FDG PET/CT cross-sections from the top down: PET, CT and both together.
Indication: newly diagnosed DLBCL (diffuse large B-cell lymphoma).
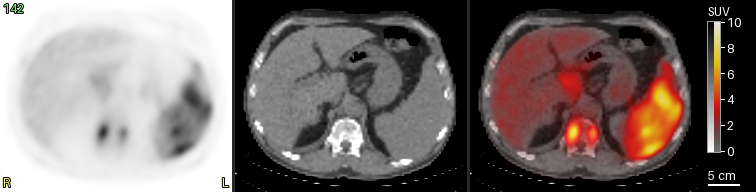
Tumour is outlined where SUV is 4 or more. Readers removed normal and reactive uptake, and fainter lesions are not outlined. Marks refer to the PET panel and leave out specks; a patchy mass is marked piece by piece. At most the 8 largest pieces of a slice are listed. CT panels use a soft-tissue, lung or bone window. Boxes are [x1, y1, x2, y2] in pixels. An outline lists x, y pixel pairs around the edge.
{"slice": 142, "level": "abdomen", "tumour": [{"place": "in bone, on the right", "box": [97, 122, 110, 142], "suv_max": 8.2}, {"place": "in bone, on the left", "box": [120, 130, 127, 140], "suv_max": 5.3}, {"place": "in the spleen", "outline": [190, 80, 182, 88, 180, 100, 161, 115, 165, 119, 167, 144, 170, 147, 167, 150, 168, 157, 184, 155, 195, 146, 202, 129, 212, 114, 212, 103, 200, 91, 197, 83], "suv_max": 8.0}]}
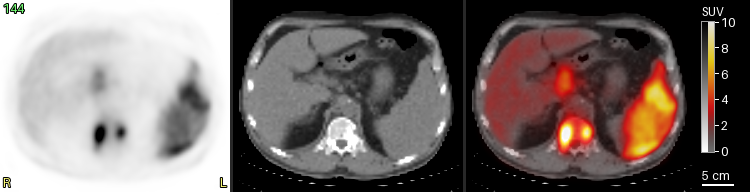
{"slice": 144, "level": "abdomen", "tumour": [{"place": "on the right", "box": [92, 70, 105, 92], "suv_max": 5.0}, {"place": "in bone, on the right", "outline": [100, 120, 92, 131, 92, 143, 96, 151, 110, 137, 110, 125, 105, 120], "suv_max": 14.0}, {"place": "in bone, on the left", "box": [112, 122, 128, 142], "suv_max": 9.6}, {"place": "in the spleen", "outline": [188, 77, 177, 89, 177, 101, 170, 105, 165, 113, 162, 133, 165, 136, 165, 141, 160, 148, 160, 157, 177, 157, 189, 150, 205, 127, 210, 103, 200, 91, 198, 81, 194, 77], "suv_max": 8.7}]}
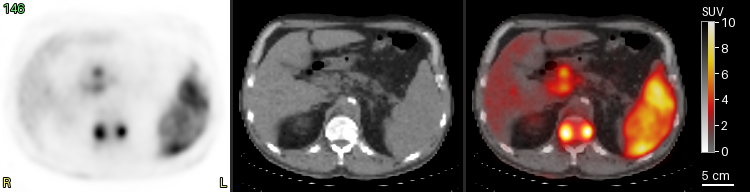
{"slice": 146, "level": "abdomen", "tumour": [{"place": "on the right", "box": [90, 67, 105, 92], "suv_max": 6.4}, {"place": "in bone, on the right", "box": [92, 122, 110, 142], "suv_max": 10.5}, {"place": "in bone, on the left", "box": [112, 122, 128, 140], "suv_max": 11.1}, {"place": "in the spleen", "outline": [188, 75, 177, 89, 177, 101, 160, 123, 162, 153, 165, 157, 175, 157, 185, 152, 200, 137, 205, 124, 205, 116, 210, 107, 208, 98, 205, 96, 205, 90, 200, 86, 195, 75], "suv_max": 8.9}]}
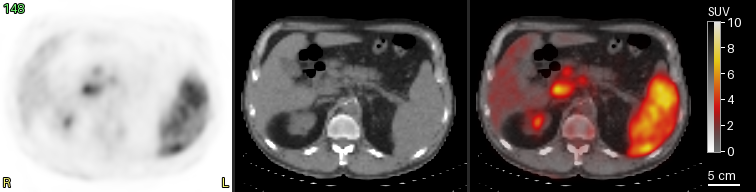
{"slice": 148, "level": "abdomen", "tumour": [{"place": "on the right", "box": [82, 82, 100, 95], "suv_max": 7.2}, {"place": "in the spleen", "outline": [189, 77, 182, 80, 180, 98, 172, 108, 170, 118, 162, 125, 162, 139, 170, 137, 172, 141, 162, 145, 161, 155, 176, 155, 182, 152, 192, 142, 192, 134, 202, 129, 202, 123, 199, 125, 197, 121, 202, 119, 202, 111, 207, 104, 207, 90, 204, 85], "suv_max": 7.6}]}
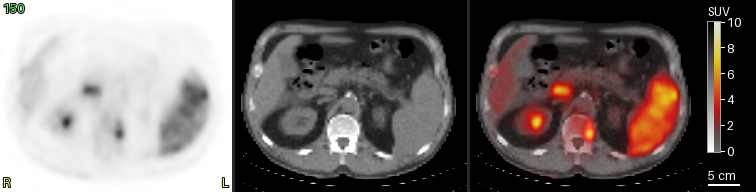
{"slice": 150, "level": "abdomen", "tumour": [{"place": "on the right", "box": [82, 85, 100, 95], "suv_max": 6.8}, {"place": "in bone, on the left", "outline": [118, 121, 115, 137, 121, 141, 125, 134, 119, 121], "suv_max": 7.0}, {"place": "in the spleen", "outline": [185, 80, 182, 85, 182, 101, 175, 107, 172, 116, 162, 125, 162, 141, 165, 144, 163, 152, 179, 152, 186, 142, 192, 139, 192, 134, 200, 129, 200, 123, 195, 116, 202, 112, 207, 102, 207, 90, 202, 85, 196, 85, 194, 82], "suv_max": 7.2}]}
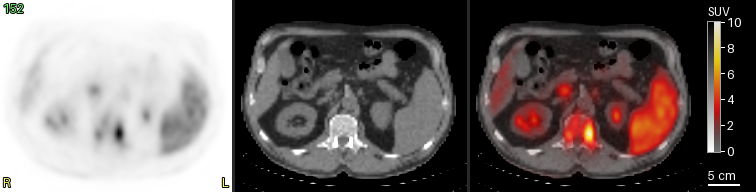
{"slice": 152, "level": "abdomen", "tumour": [{"place": "on the right", "box": [92, 87, 97, 92], "suv_max": 4.3}, {"place": "on the left", "box": [112, 122, 125, 145], "suv_max": 9.9}, {"place": "in the spleen", "outline": [185, 85, 185, 118, 183, 120, 176, 115, 162, 120, 162, 136, 166, 140, 174, 138, 170, 145, 165, 145, 165, 152, 176, 150, 183, 140, 187, 142, 187, 139, 200, 126, 200, 121, 195, 116, 198, 110, 200, 112, 200, 117, 205, 116, 202, 98, 197, 96, 195, 86], "suv_max": 5.6}]}
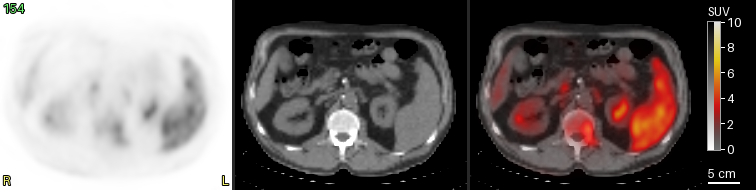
{"slice": 154, "level": "abdomen", "tumour": [{"place": "in bone, on the left", "box": [115, 125, 120, 133], "suv_max": 4.5}, {"place": "in the spleen", "outline": [191, 102, 181, 115, 173, 117, 165, 115, 162, 121, 162, 134, 170, 140, 165, 145, 166, 148, 176, 148, 181, 140, 187, 140, 202, 120, 202, 113, 199, 115, 197, 113, 197, 108], "suv_max": 5.8}, {"place": "on the left", "box": [187, 80, 195, 90], "suv_max": 4.9}]}
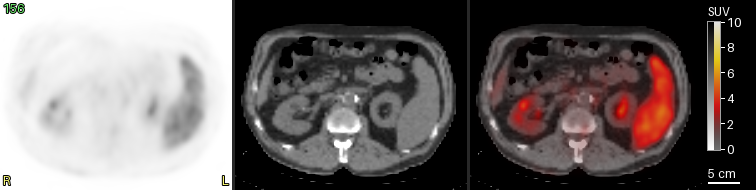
{"slice": 156, "level": "abdomen", "tumour": [{"place": "in the spleen", "outline": [194, 100, 185, 105, 181, 119, 175, 113, 172, 124, 167, 128, 168, 133, 181, 133, 183, 138, 190, 134, 190, 129, 197, 125, 200, 119, 200, 109], "suv_max": 5.2}, {"place": "on the left", "box": [182, 60, 195, 72], "suv_max": 4.7}, {"place": "on the left", "box": [187, 77, 197, 93], "suv_max": 4.6}]}
On these slices: tumour at the level of the abdomen, mostly in the spleen, on both sides, SUVmax 14.0.